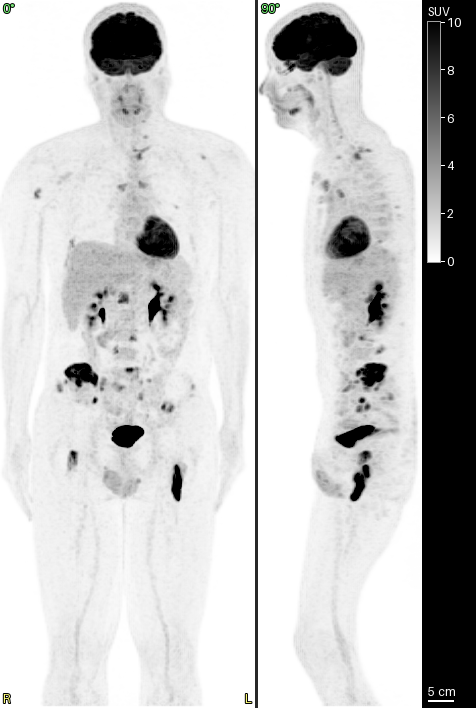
FDG PET, maximum-intensity projections from the front and turned by the angles shown, black at SUV 10.
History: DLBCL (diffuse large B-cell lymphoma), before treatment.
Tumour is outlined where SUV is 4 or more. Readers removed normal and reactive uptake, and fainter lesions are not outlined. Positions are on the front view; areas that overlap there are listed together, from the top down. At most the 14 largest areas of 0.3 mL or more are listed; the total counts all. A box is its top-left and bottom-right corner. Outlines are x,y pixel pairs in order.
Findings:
In the axilla and bone, on the right: 0.9 mL, SUVmax 6.7, box (35, 190), (41, 198).
In bone, at the level of the abdomen, near the midline: 6.9 mL, SUVmax 9.2, box (118, 292), (129, 304).
In bone, at the level of the abdomen, on the left: 0.9 mL, SUVmax 8.0, box (129, 335), (136, 340).
In bone, at the level of the abdomen, on the right: 0.6 mL, SUVmax 7.9, box (114, 348), (118, 354).
From the abdomen to the pelvis, on the right: 62 mL, SUVmax 18.9, outline [79,362,66,368,63,372,65,376,74,382,78,389,83,384,91,384,97,388,98,375,92,369,92,366,87,362].
In bone, at the level of the pelvis, near the midline: 2.9 mL, SUVmax 11.5, box (124, 367), (139, 373).
In bone, at the level of the pelvis, on the right: 1.4 mL, SUVmax 7.3, box (100, 379), (106, 391).
In bone, at the level of the pelvis, on the right: 0.9 mL, SUVmax 6.9, box (57, 385), (63, 392).
In bone, at the level of the pelvis, near the midline: 0.9 mL, SUVmax 6.7, box (118, 386), (124, 391).
At the level of the pelvis, on the left: 0.8 mL, SUVmax 5.9, box (139, 394), (143, 400).
At the level of the pelvis, on the right: 0.9 mL, SUVmax 15.7, box (92, 397), (98, 403).
In bone, at the level of the pelvis, on the left: 2.3 mL, SUVmax 9.7, box (161, 403), (173, 412).
In bone, at the level of the pelvis, on the right: 5.2 mL, SUVmax 12.7, box (69, 451), (78, 465).
In bone, from the pelvis to the thighs, on the left: 22 mL, SUVmax 27.7, outline [176,464,173,467,173,475,171,477,173,481,171,483,171,492,173,498,179,502,182,498,182,482,184,480,182,477,182,468].
Impression: Total metabolic tumour volume: 109 mL. SUVmax 27.7. Readers' values ranged from 95 mL to 109 mL. Tumour above and below the diaphragm.